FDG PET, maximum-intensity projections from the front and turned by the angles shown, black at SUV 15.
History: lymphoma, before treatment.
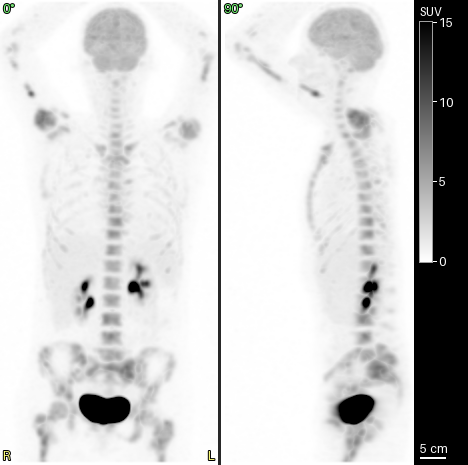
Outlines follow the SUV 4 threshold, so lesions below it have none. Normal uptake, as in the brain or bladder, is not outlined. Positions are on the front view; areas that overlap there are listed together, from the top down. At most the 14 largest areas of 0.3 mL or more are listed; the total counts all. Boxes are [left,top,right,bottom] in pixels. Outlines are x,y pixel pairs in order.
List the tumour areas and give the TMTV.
1. Outline [38,110,36,114,36,126,40,130,44,130,47,126,54,126,56,124,52,117,52,112]: in bone, on the right, 30 mL, SUVmax 8.3.
2. Box [182,122,196,138]: in bone, on the left, 7.8 mL, SUVmax 5.7.
3. Box [110,218,122,226]: in bone, at the level of the chest, near the midline, 5.8 mL, SUVmax 6.8.
4. Box [108,230,120,238]: in bone, from the chest to the diaphragm, near the midline, 5.6 mL, SUVmax 6.6.
5. Box [104,296,118,306]: in bone, at the level of the abdomen, near the midline, 7.1 mL, SUVmax 5.8.
6. Box [102,314,120,326]: in bone, at the level of the abdomen, near the midline, 14 mL, SUVmax 7.1.
7. Box [102,332,120,344]: in bone, at the level of the abdomen, near the midline, 10 mL, SUVmax 7.5.
8. Outline [71,346,76,355,76,362,79,362,84,367,86,364,86,356,80,351,80,346]: in bone, at the level of the pelvis, on the right, 7.8 mL, SUVmax 6.1.
9. Box [104,350,122,360]: in bone, at the level of the pelvis, near the midline, 7.9 mL, SUVmax 5.4.
10. Outline [126,360,121,364,110,362,109,364,104,364,102,368,108,375,106,378,112,380,112,373,117,372,118,376,124,382,132,382,136,375,134,373,134,367,136,362,134,360]: at the level of the pelvis, on the left, 45 mL, SUVmax 8.6.
11. Outline [94,364,91,368,88,368,86,376,94,376,94,373,100,368,100,364]: at the level of the pelvis, on the right, 6.4 mL, SUVmax 6.1.
12. Outline [60,386,57,395,65,392,66,398,72,401,72,394,66,391,64,386]: in bone, at the level of the pelvis, on the right, 5.2 mL, SUVmax 6.0.
13. Outline [166,420,163,430,160,429,160,426,156,426,156,431,154,432,158,437,158,443,157,444,154,442,152,446,155,446,158,450,164,450,164,445,172,436,172,422]: in bone, from the pelvis to the thighs, on the left, 14 mL, SUVmax 6.1.
14. Outline [38,428,38,436,42,439,42,451,40,456,43,463,44,463,46,447,48,446,48,439,51,436,44,433,44,428]: in bone, from the pelvis to the thighs, on the right, 8.6 mL, SUVmax 7.2.
Total metabolic tumour volume (TMTV) 199 mL; SUVmax 9.5. Disease on both sides of the diaphragm.
Histology: diffuse large B-cell lymphoma.